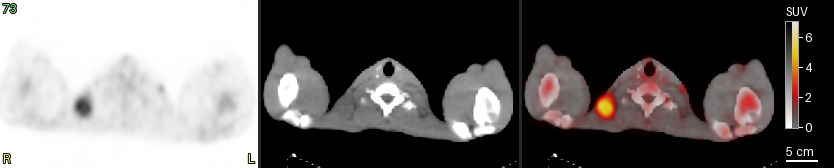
PET/CT with FDG, axial slices, top to bottom.
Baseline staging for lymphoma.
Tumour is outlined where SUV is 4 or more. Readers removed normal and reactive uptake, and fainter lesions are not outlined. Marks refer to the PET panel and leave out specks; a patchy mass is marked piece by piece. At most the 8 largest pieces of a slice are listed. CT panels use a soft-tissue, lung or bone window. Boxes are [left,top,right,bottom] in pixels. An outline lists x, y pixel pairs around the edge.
Slice 73, neck: tumour on the right, box [75,100,90,115], SUVmax 5.6.
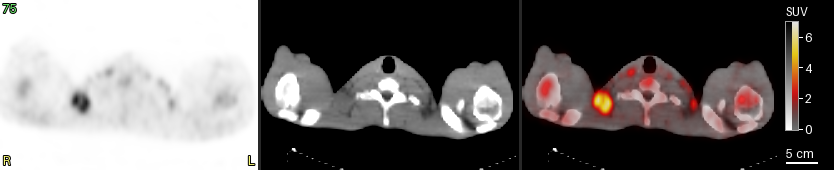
Slice 75, lower neck and thoracic inlet: tumour on the right, box [73,95,90,113], SUVmax 6.3.
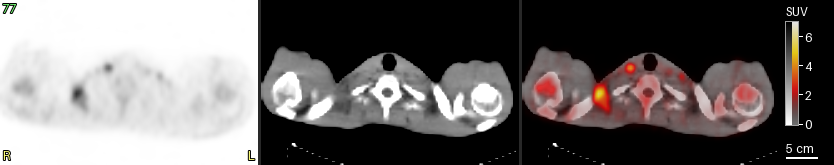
Slice 77, lower neck and thoracic inlet: tumour on the right, box [73,90,83,100], SUVmax 5.6.
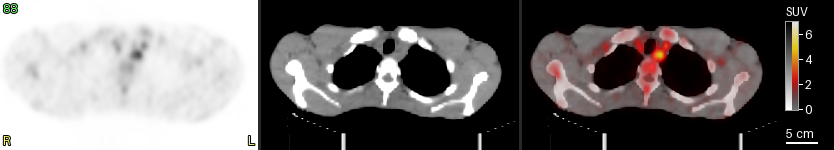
Slice 88, chest: tumour in the mediastinum, on the left, box [135,52,140,58], SUVmax 4.9.
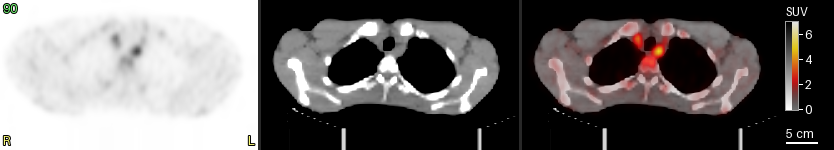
Slice 90, chest: tumour in the mediastinum, on the left, box [133,47,140,55], SUVmax 5.1.
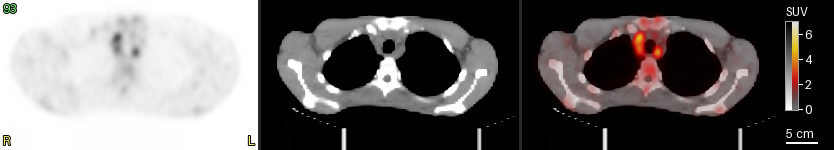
Slice 93, chest: tumour on the right, box [115,35,120,42], SUVmax 4.9.
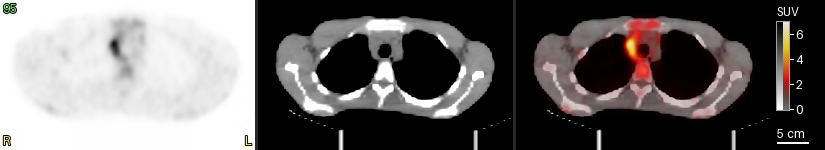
Slice 95, chest: tumour in the mediastinum, on the right, box [110,40,120,55], SUVmax 6.8.
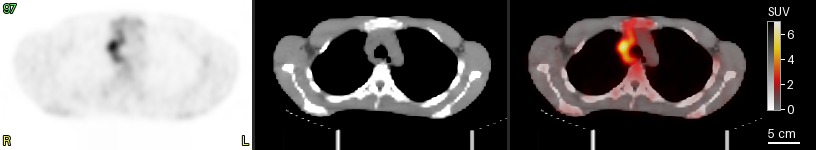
Slice 97, chest: tumour in the mediastinum, on the right, outline [113, 40, 107, 49, 117, 59, 117, 47, 122, 40, 118, 42], SUVmax 6.6.
On these slices: tumour from the neck to the chest, partly in the mediastinum, on both sides, SUVmax 6.8.
Histology: Hodgkin lymphoma.